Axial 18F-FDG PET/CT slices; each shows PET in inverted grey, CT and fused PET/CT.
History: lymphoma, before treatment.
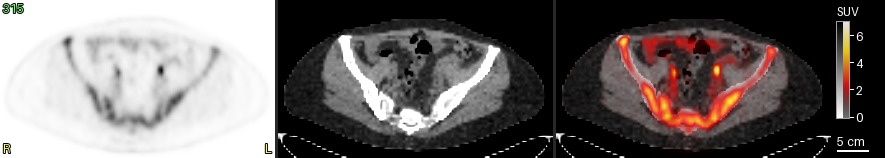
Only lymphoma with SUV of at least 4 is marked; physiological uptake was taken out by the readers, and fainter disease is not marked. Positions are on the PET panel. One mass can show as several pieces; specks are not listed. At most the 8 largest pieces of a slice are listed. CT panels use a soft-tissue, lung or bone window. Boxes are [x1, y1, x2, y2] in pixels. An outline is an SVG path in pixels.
Slice 315, pelvis: tumour on the left, box [158, 66, 163, 74], SUVmax 7.0.
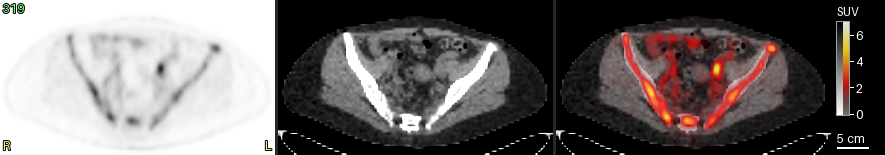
Slice 319, pelvis: tumour on the left, box [158, 64, 163, 74], SUVmax 6.0.
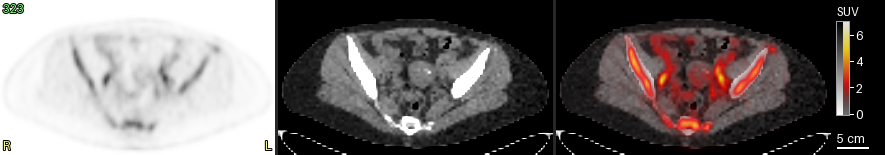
Slice 323, pelvis: tumour on the right, box [104, 76, 109, 84], SUVmax 5.4; on the left, box [160, 69, 168, 81], SUVmax 5.2.
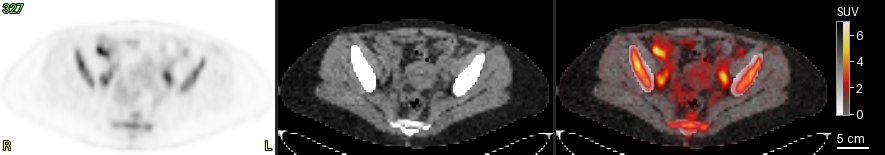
Slice 327, pelvis: tumour on the right, box [97, 46, 109, 56], SUVmax 7.1; on the right, box [102, 76, 107, 84], SUVmax 5.2; on the left, box [163, 74, 171, 84], SUVmax 5.6.
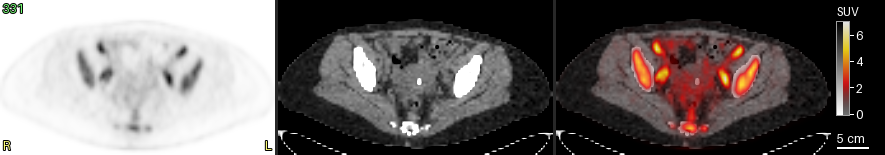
Slice 331, pelvis: tumour on the right, box [97, 43, 104, 53], SUVmax 6.2; on the right, box [102, 69, 112, 79], SUVmax 5.4; on the left, box [166, 71, 173, 84], SUVmax 6.9; on the left, box [178, 48, 186, 56], SUVmax 6.2.
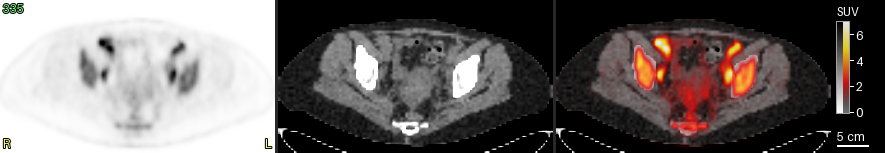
Slice 335, pelvis: tumour on the right, outline M100 38L99 45L113 54L115 47L109 38Z, SUVmax 7.8; on the right, box [102, 69, 107, 79], SUVmax 6.8; on the left, box [168, 69, 176, 82], SUVmax 6.9; on the left, box [173, 43, 183, 56], SUVmax 5.9.
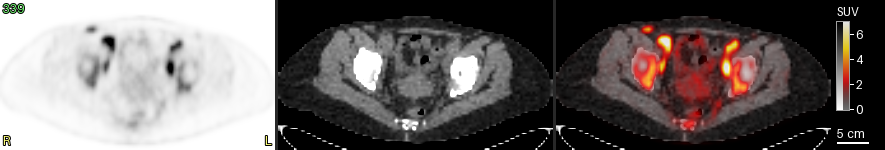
Slice 339, pelvis: tumour on the right, box [102, 36, 115, 51], SUVmax 8.3; on the right, box [104, 61, 109, 71], SUVmax 5.5; on the left, box [166, 59, 173, 76], SUVmax 8.3; on the left, box [171, 41, 181, 53], SUVmax 6.0.
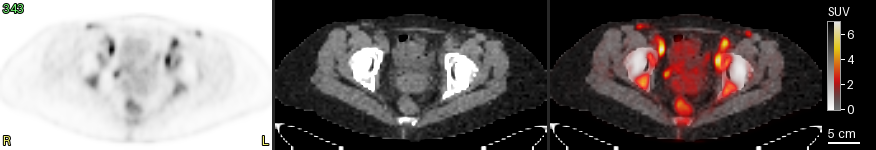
Slice 343, pelvis: tumour in the groin or lower iliac region, on the right, box [109, 41, 114, 56], SUVmax 7.2; on the left, box [165, 54, 170, 66], SUVmax 6.6; in the groin or lower iliac region, on the left, box [173, 41, 178, 48], SUVmax 5.5.
These slices show tumour at the level of the pelvis, on both sides; the highest SUV on them is 8.3.
Histology: follicular lymphoma.